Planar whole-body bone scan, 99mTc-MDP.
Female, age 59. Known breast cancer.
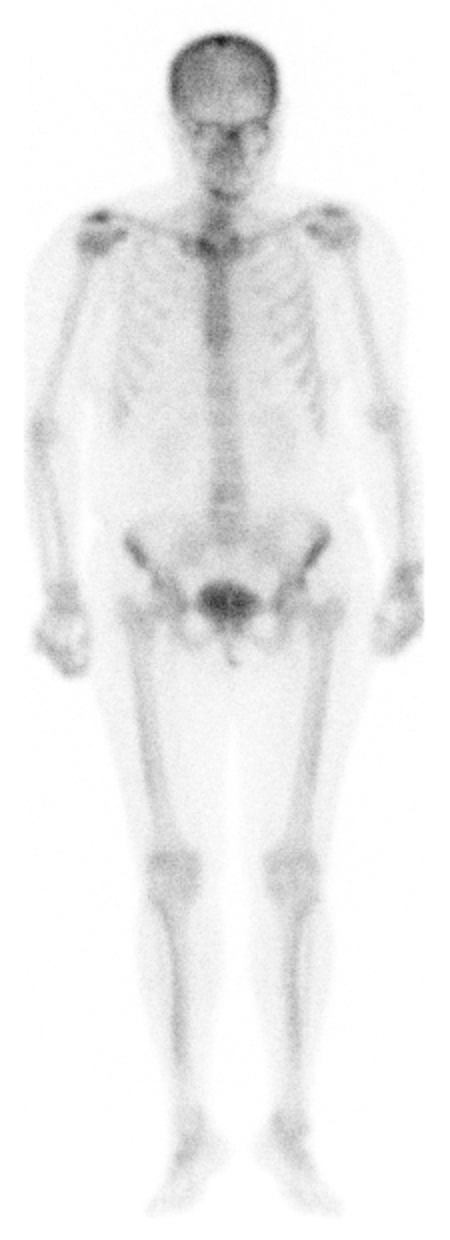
Anterior projection.
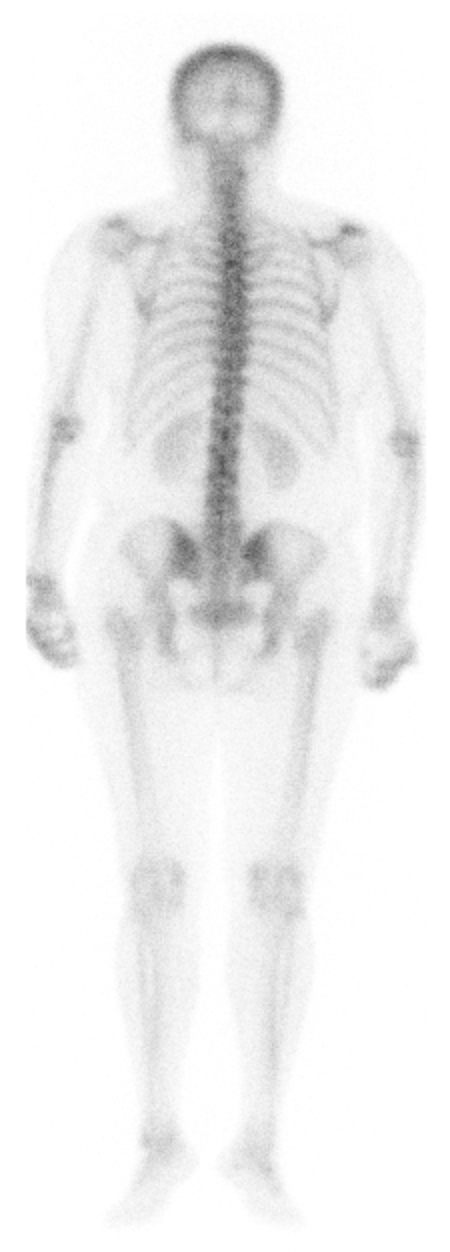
Posterior projection.
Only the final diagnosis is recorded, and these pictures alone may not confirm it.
Final read: no bone metastases.